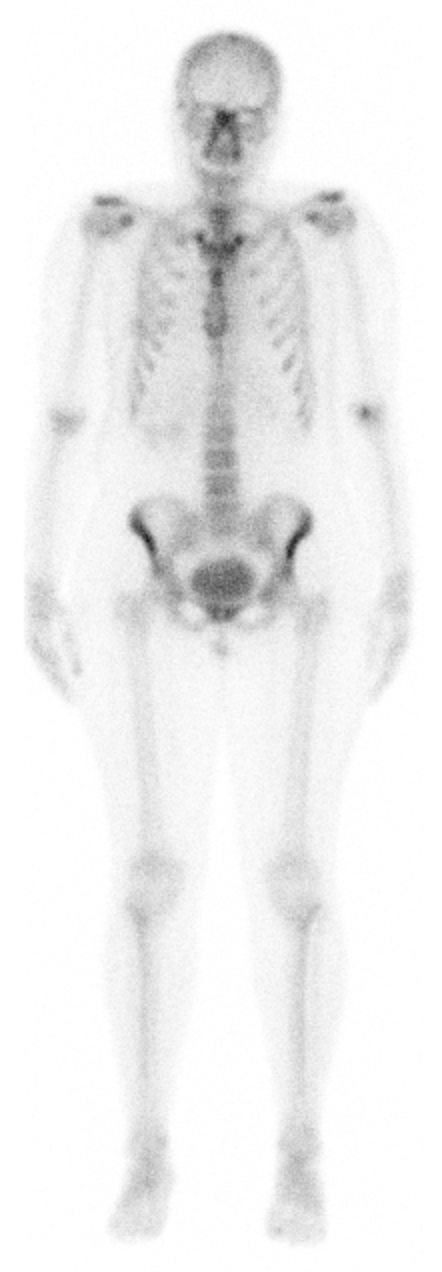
Anterior view.
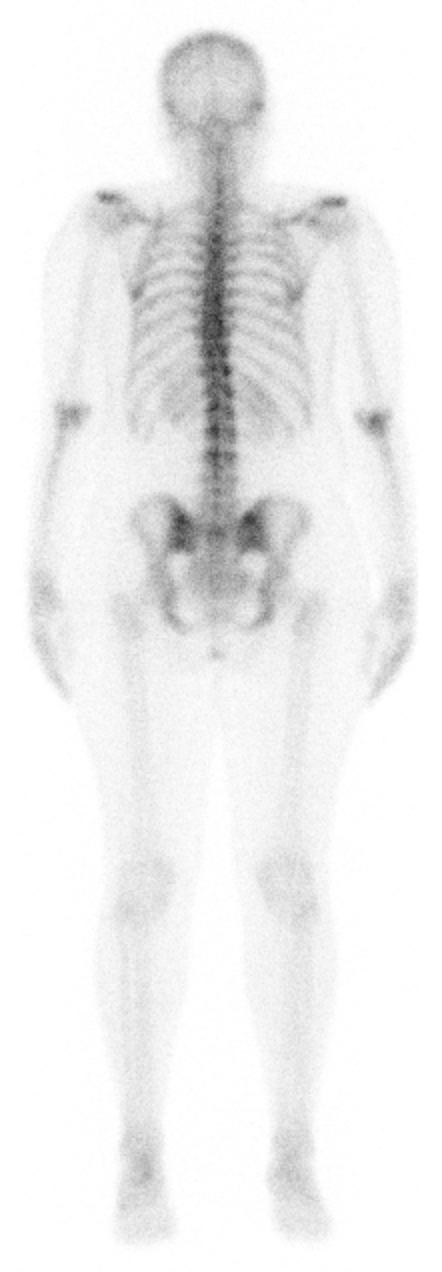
Posterior view.
Planar whole-body bone scan, 99mTc-MDP.
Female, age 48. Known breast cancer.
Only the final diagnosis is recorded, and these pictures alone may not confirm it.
{"views": ["anterior", "posterior"], "diagnosis": "no bone metastases"}